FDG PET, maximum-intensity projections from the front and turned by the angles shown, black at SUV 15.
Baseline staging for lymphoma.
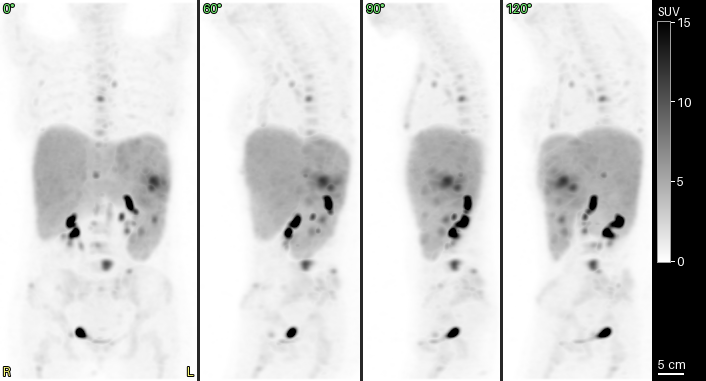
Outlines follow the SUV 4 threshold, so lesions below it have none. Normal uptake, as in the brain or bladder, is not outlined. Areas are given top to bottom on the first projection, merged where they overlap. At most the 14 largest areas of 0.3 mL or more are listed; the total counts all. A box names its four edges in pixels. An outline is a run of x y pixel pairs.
1. Box left=96, top=95, right=104, bottom=101: in bone, at the level of the chest, near the midline, 1.5 mL, SUVmax 7.7.
2. Box left=98, top=131, right=102, bottom=135: in bone, at the level of the diaphragm, near the midline, 0.3 mL, SUVmax 4.2.
3. Outline 146 137 146 141 152 142 151 145 146 143 145 145 142 139 132 139 127 143 120 143 116 147 115 153 114 149 110 149 108 158 104 159 104 163 116 162 116 168 112 169 112 173 116 174 118 182 104 181 104 185 111 185 114 188 110 193 122 193 125 187 127 187 126 191 130 192 136 205 146 212 144 224 130 235 132 249 136 249 137 245 146 247 146 243 142 242 145 237 160 233 160 224 164 220 160 216 164 213 166 196 170 191 168 165 160 153 164 148 160 141: in the spleen, 768 mL, SUVmax 12.1.
4. Box left=96, top=143, right=102, bottom=147: in bone, at the level of the abdomen, near the midline, 0.8 mL, SUVmax 4.6.
5. Box left=92, top=169, right=102, bottom=179: in bone, at the level of the abdomen, near the midline, 4.1 mL, SUVmax 8.0.
6. Box left=96, top=205, right=100, bottom=213: at the level of the abdomen, near the midline, 0.5 mL, SUVmax 4.6.
7. Box left=96, top=243, right=100, bottom=247: in bone, at the level of the abdomen, near the midline, 0.6 mL, SUVmax 5.1.
8. Box left=102, top=259, right=112, bottom=271: in bone, from the abdomen to the pelvis, on the left, 6.6 mL, SUVmax 11.0.
9. Box left=128, top=269, right=132, bottom=273: in bone, at the level of the pelvis, on the left, 0.4 mL, SUVmax 5.6.
Total metabolic tumour volume: 783 mL. SUVmax 12.1. Readers' values ranged from 49 mL to 799 mL. The spleen shows diffuse uptake, which is counted as tumour here, though not every reader agreed. Disease on both sides of the diaphragm.
Tissue diagnosis: diffuse large B-cell lymphoma.